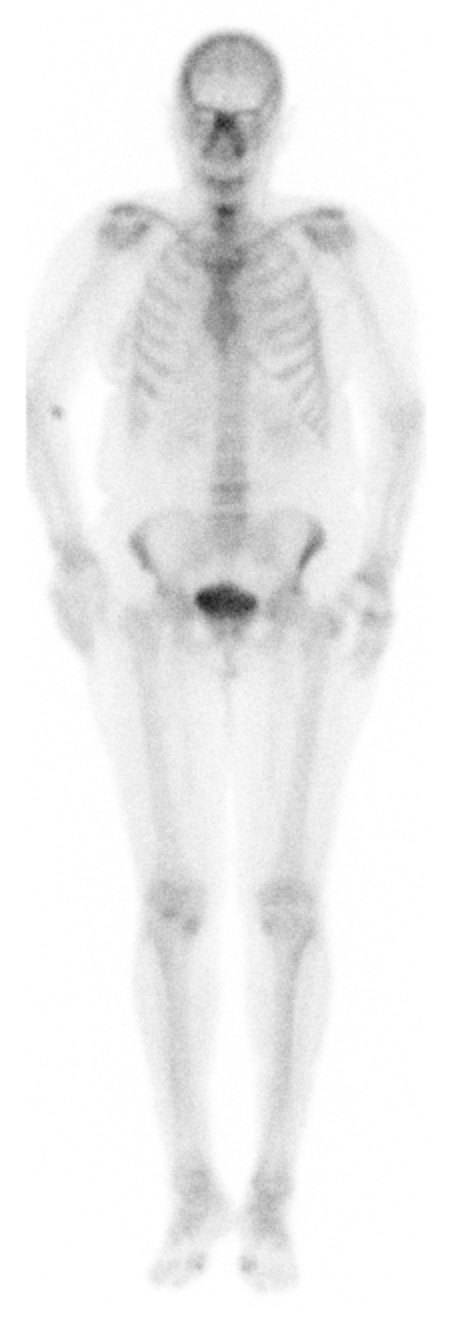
Anterior projection.
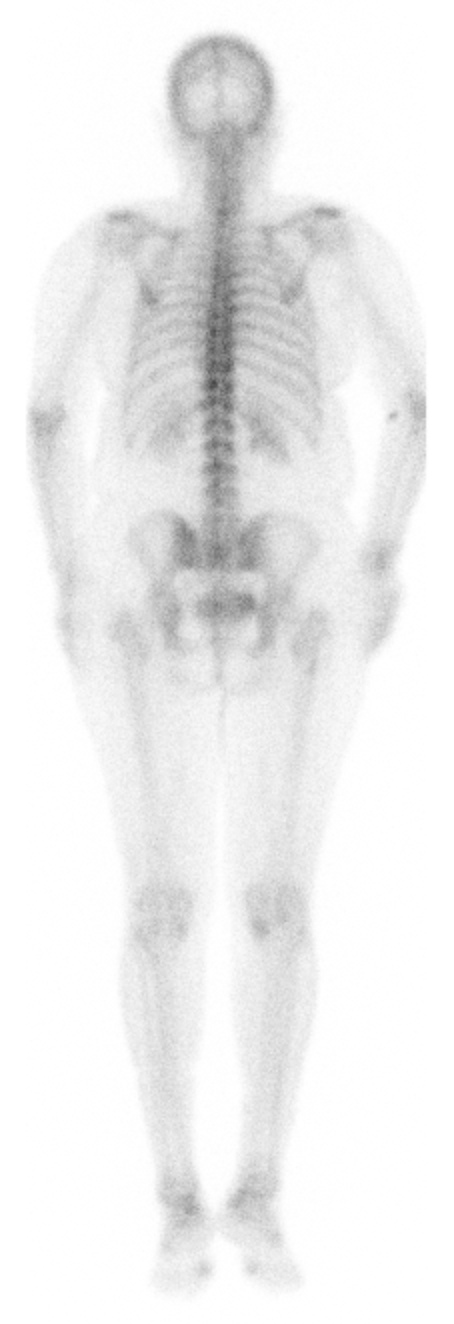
Posterior projection.
Whole-body bone scintigraphy with Tc-99m MDP.
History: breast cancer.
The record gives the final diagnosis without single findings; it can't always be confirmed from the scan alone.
Nuclear physician's diagnosis: no bone metastases.